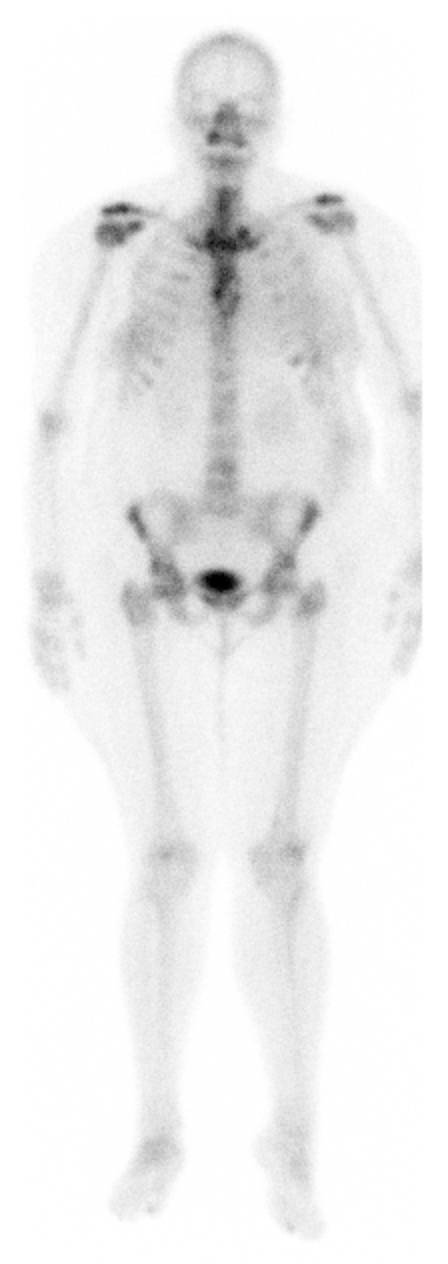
Anterior.
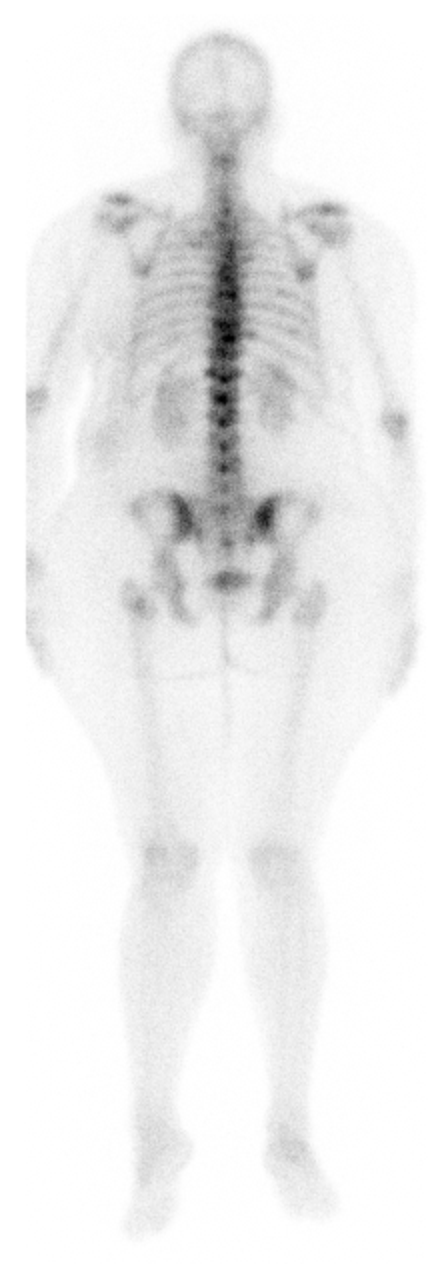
Posterior.
Bone scintigraphy of the whole body.
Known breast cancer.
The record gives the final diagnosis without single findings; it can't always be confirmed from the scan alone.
Diagnosis: bone metastases.